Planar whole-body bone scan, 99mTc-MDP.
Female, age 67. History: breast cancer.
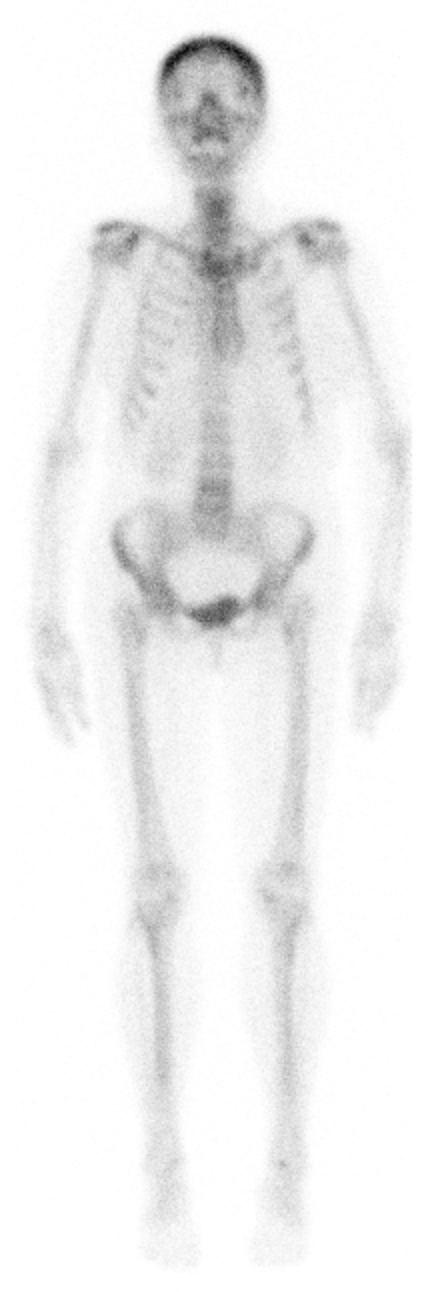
Anterior view.
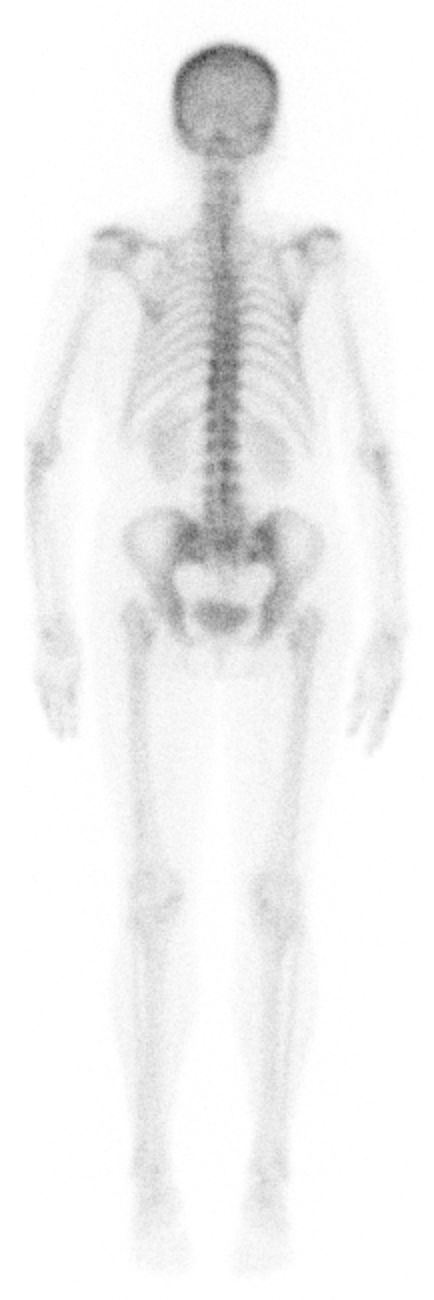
Posterior view.
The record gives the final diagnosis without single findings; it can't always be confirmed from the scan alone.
Reported diagnosis: no bone metastases.